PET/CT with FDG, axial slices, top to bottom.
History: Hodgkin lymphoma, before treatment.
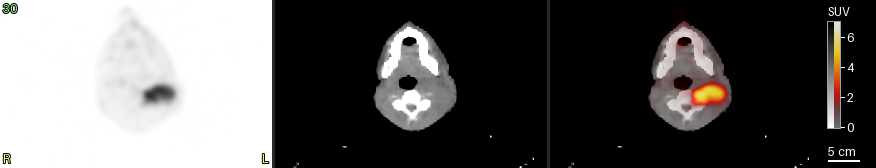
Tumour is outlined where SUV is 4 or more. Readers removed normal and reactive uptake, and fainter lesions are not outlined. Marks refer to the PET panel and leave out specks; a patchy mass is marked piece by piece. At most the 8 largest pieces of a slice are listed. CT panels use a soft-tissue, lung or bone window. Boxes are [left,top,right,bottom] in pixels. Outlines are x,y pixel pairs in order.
Slice 30, neck: tumour on the left, box [145,85,172,100], SUVmax 5.7.
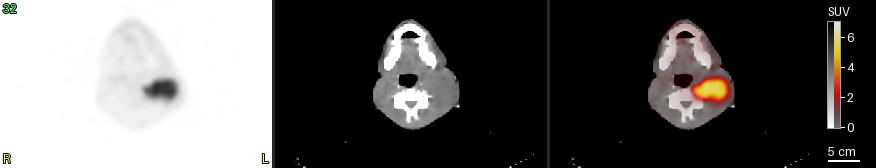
Slice 32, neck: tumour on the left, outline [158,80,150,88,144,89,150,95,163,95,165,98,171,98,175,94,175,84,171,80], SUVmax 5.9.
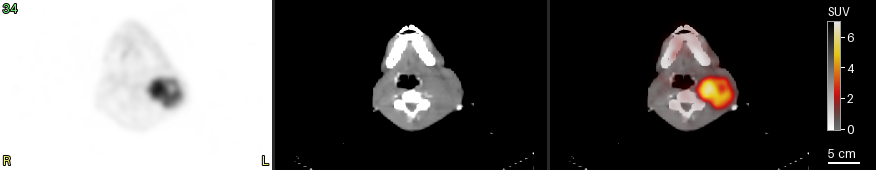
Slice 34, neck: tumour on the left, outline [155,80,150,88,153,98,159,98,165,102,165,105,169,105,180,97,178,92,171,95,162,80], SUVmax 6.4.
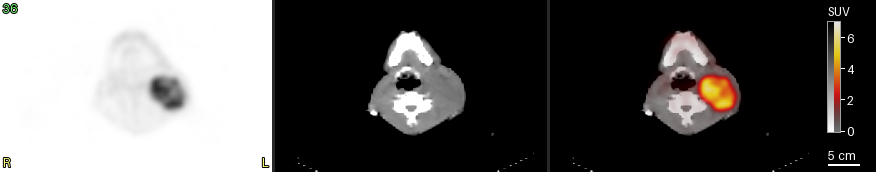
Slice 36, neck: tumour on the left, outline [153,80,152,94,158,100,165,102,165,107,179,107,182,104,181,97,170,96,171,87,164,85,162,80], SUVmax 5.9.
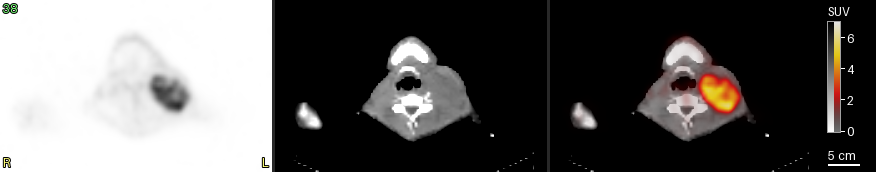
Slice 38, neck: tumour on the left, outline [155,78,152,91,157,99,171,110,181,110,185,104,185,93,180,92,180,98,174,100,172,94,175,88,159,85,157,83,159,80], SUVmax 6.0.
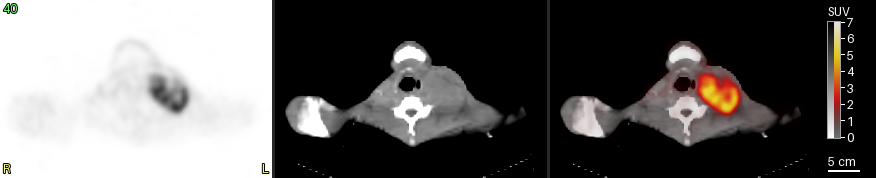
Slice 40, neck: tumour on the left, outline [161,83,152,89,152,94,160,103,168,105,175,113,179,113,185,107,187,93,183,90,182,99,176,103], SUVmax 5.6.
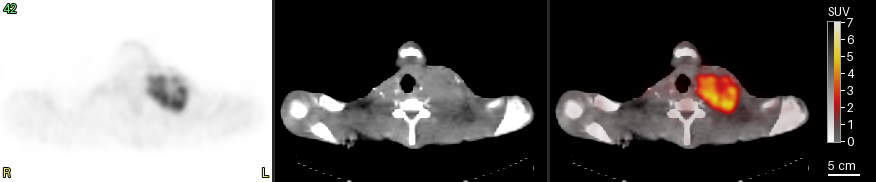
Slice 42, neck:
- On the left, outline [161,88,153,90,152,94,162,101,163,105,171,105,176,110,182,109,184,100,177,100,173,96,170,101], SUVmax 5.2
- On the left, box [180,88,185,95], SUVmax 4.5
On these slices: tumour at the level of the neck, on the left, SUVmax 6.4.